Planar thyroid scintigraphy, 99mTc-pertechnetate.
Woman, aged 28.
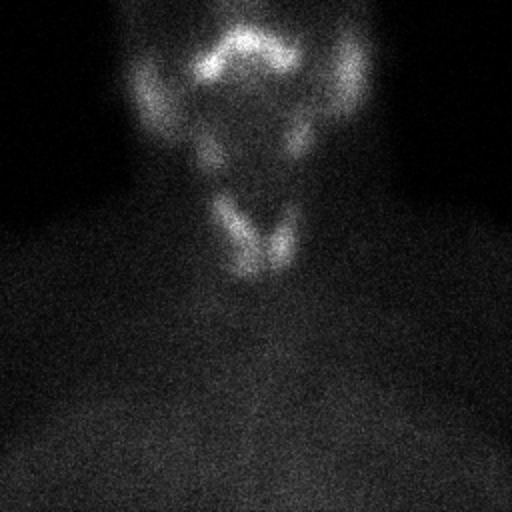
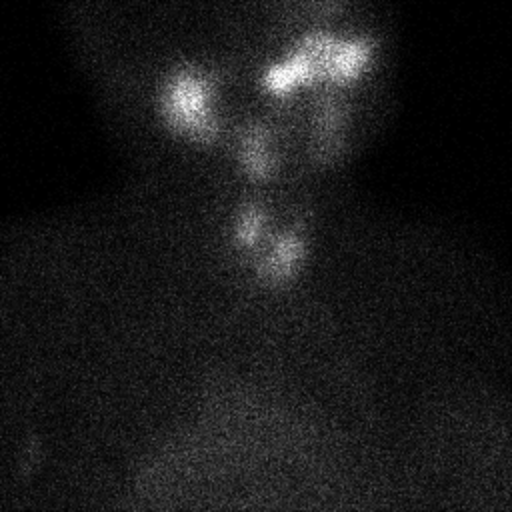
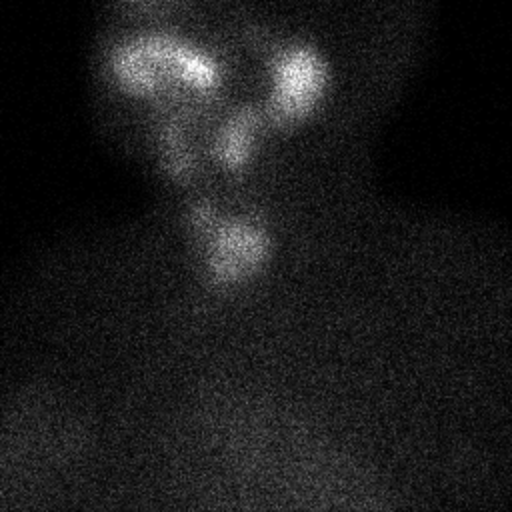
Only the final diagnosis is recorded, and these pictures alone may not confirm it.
Views: anterior, right anterior oblique and left anterior oblique
Diagnosis: nodular goiter